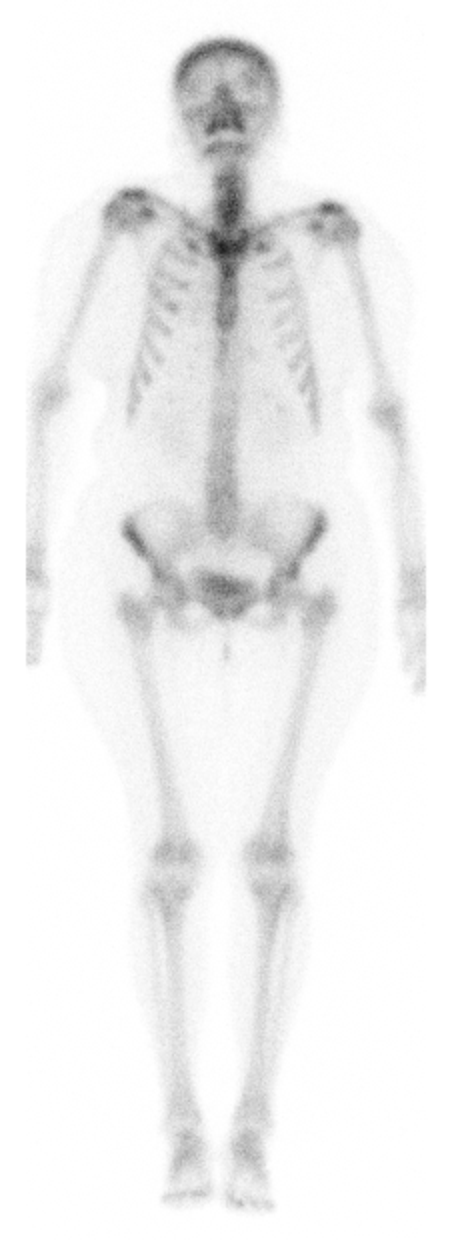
Anterior view.
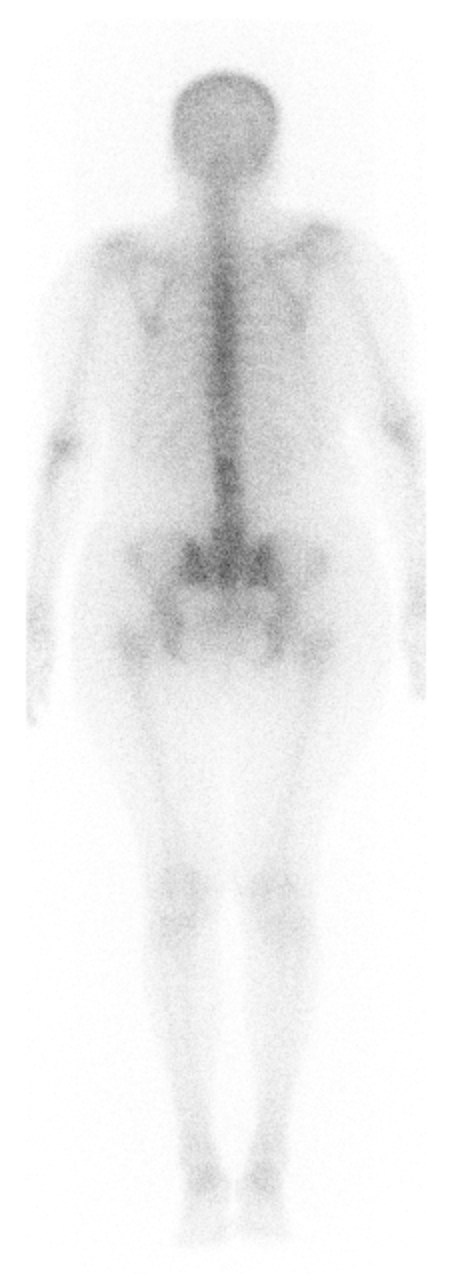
Posterior view.
Bone scintigraphy of the whole body.
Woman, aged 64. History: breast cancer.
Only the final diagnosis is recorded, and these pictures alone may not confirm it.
The study was read as follows: no bone metastases.